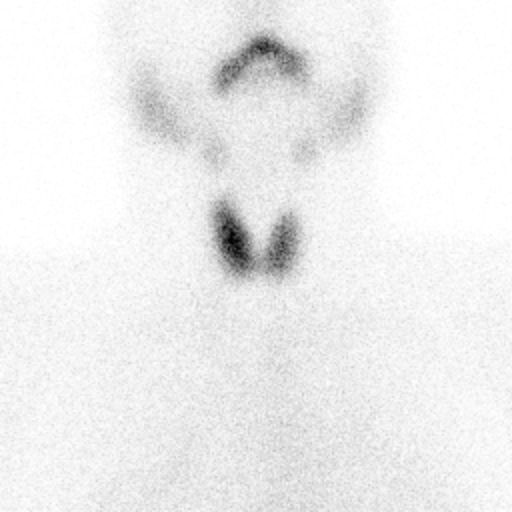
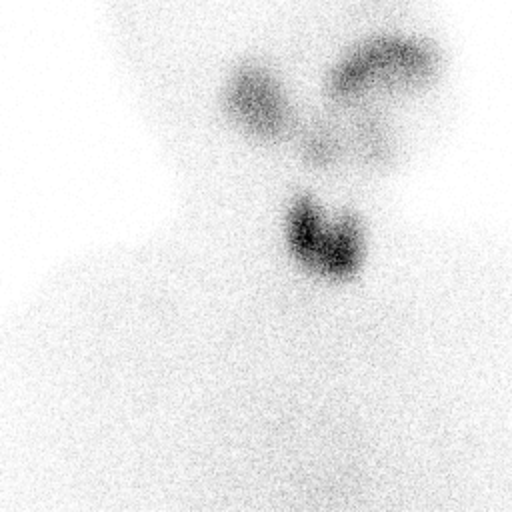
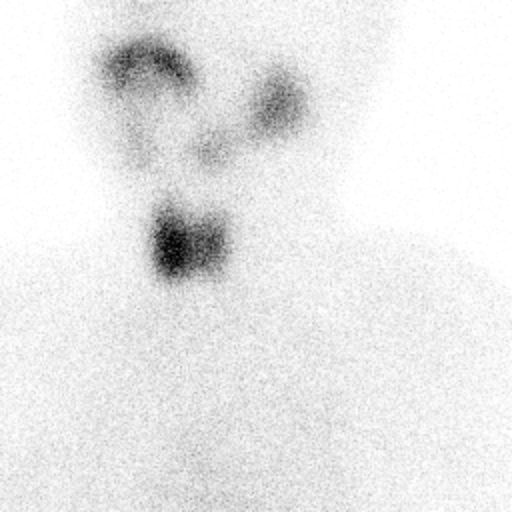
Planar thyroid scintigraphy, 99mTc-pertechnetate.
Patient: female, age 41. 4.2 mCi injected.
Anterior, right anterior oblique and left anterior oblique views.
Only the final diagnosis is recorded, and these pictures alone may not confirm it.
Diagnosis: diffuse goiter.